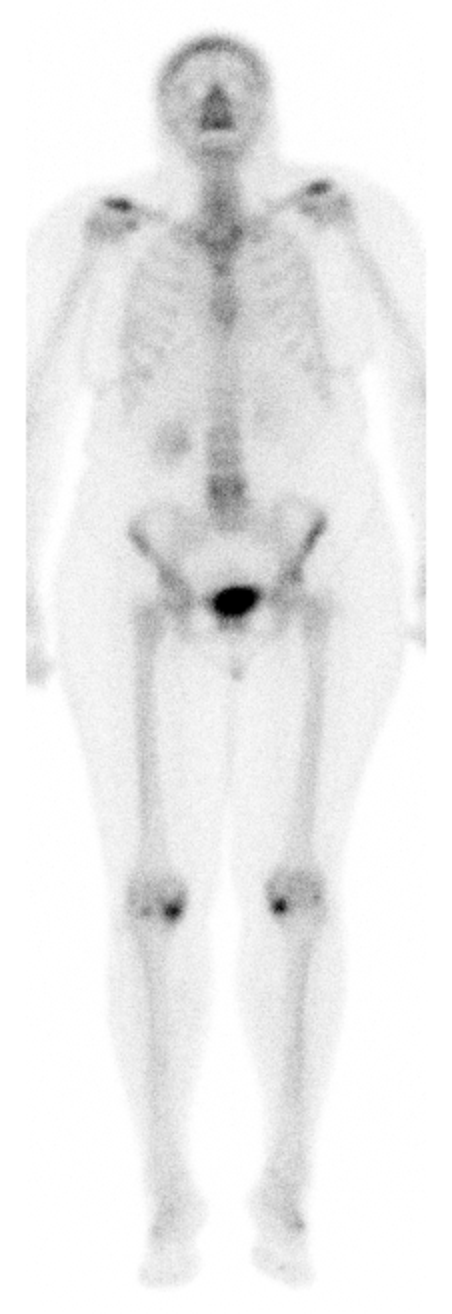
Anterior view.
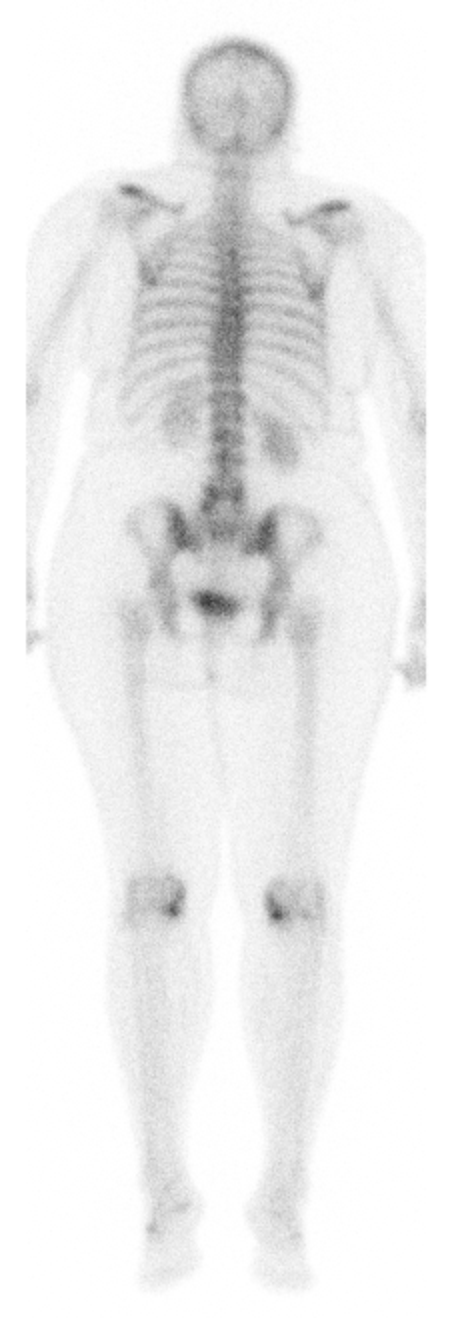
Posterior view.
Planar whole-body bone scan, 99mTc-MDP.
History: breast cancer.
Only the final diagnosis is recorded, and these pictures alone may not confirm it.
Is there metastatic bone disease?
No bone metastases.